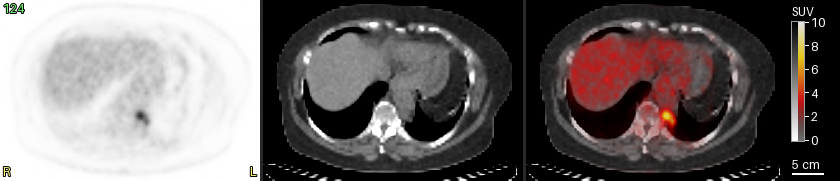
Axial 18F-FDG PET/CT slices; each shows PET in inverted grey, CT and fused PET/CT.
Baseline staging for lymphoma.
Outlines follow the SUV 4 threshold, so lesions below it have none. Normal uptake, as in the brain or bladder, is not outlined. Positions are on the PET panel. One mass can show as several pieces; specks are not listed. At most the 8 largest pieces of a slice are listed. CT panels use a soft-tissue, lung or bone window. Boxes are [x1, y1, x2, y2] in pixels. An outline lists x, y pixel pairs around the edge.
Slice 124, diaphragm: tumour on the left, box [135, 110, 148, 125], SUVmax 8.2.
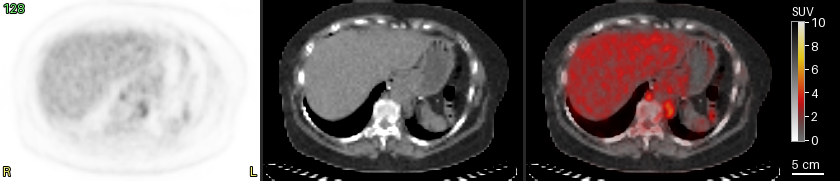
Slice 128, diaphragm: tumour on the left, box [140, 102, 148, 117], SUVmax 5.2.
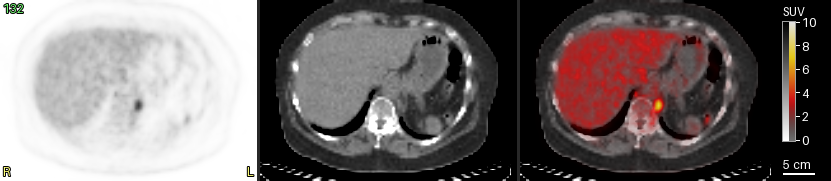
Slice 132, abdomen: tumour on the left, box [135, 99, 142, 112], SUVmax 7.9.
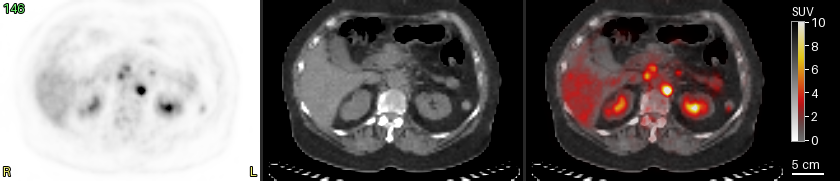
Slice 146, abdomen:
- Near the midline, box [117, 72, 125, 79], SUVmax 7.1
- Near the midline, box [122, 66, 130, 71], SUVmax 5.3
- On the left, box [135, 84, 145, 97], SUVmax 15.9
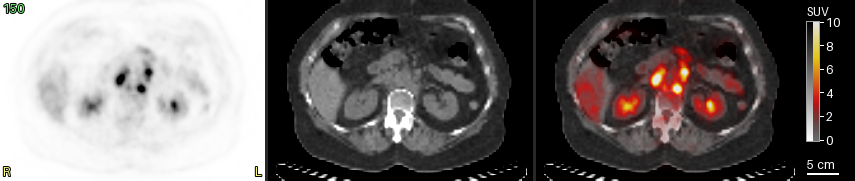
Slice 150, abdomen:
- On the right, outline [126, 66, 115, 77, 115, 84, 118, 87, 127, 81, 130, 69], SUVmax 16.6
- Near the midline, box [127, 84, 130, 89], SUVmax 5.4
- On the left, box [135, 82, 148, 94], SUVmax 16.3
- On the left, box [143, 61, 153, 82], SUVmax 14.6
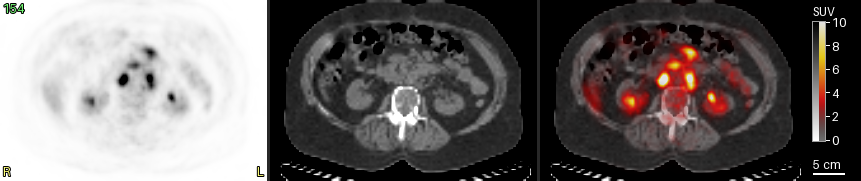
Slice 154, abdomen:
- On the right, box [117, 71, 130, 87], SUVmax 19.0
- Near the midline, box [127, 61, 142, 69], SUVmax 8.5
- On the left, box [142, 46, 157, 61], SUVmax 10.1
- On the left, box [145, 71, 155, 92], SUVmax 15.6
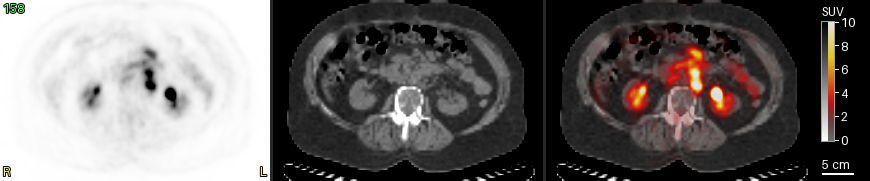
Slice 158, abdomen: tumour on the left, outline [146, 48, 143, 53, 148, 57, 138, 64, 130, 64, 130, 68, 141, 66, 143, 68, 145, 88, 153, 94, 158, 89, 155, 82, 155, 69, 150, 64, 152, 61, 155, 61, 155, 51], SUVmax 15.6.
These slices show tumour from the diaphragm to the abdomen, on both sides; the highest SUV on them is 19.0.
Tissue diagnosis: follicular lymphoma.